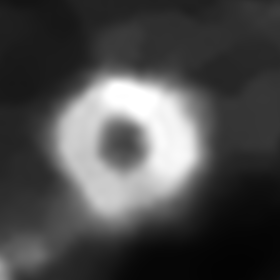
Myocardial perfusion SPECT with Tc-99m sestamibi at rest.
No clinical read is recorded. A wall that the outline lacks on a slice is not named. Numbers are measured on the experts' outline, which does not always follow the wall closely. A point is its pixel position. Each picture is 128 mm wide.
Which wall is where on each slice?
Apical short-axis slice.
Anterior wall at (x: 130, y: 96), lateral wall at (x: 178, y: 148), inferior wall at (x: 130, y: 196) and septum at (x: 76, y: 147).
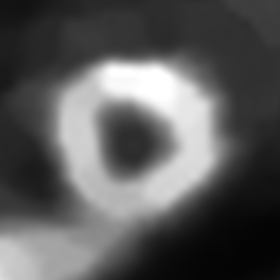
Short axis, mid-ventricle.
Anterior wall at (x: 140, y: 81), lateral wall at (x: 200, y: 143), inferior wall at (x: 140, y: 202) and septum at (x: 76, y: 142).
Mean counts as a share of the ventricle's peak: anterior wall 74%, lateral wall 66%, inferior wall 62% and septum 65%.
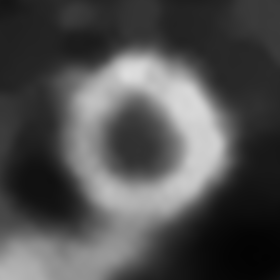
Basal short-axis slice.
Anterior wall at (x: 147, y: 74), lateral wall at (x: 206, y: 140), inferior wall at (x: 147, y: 205) and septum at (x: 82, y: 140).
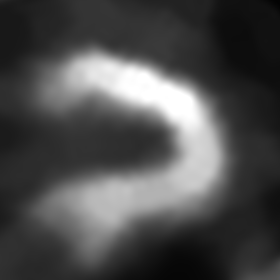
Vertical long-axis slice.
Anterior wall at (x: 135, y: 82), apex at (x: 202, y: 145) and inferior wall at (x: 135, y: 200).
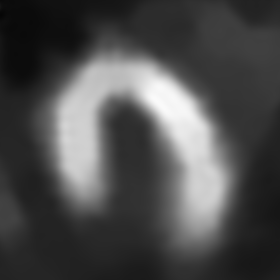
Horizontal long-axis slice.
Apex at (x: 127, y: 75), lateral wall at (x: 198, y: 148) and septum at (x: 74, y: 147).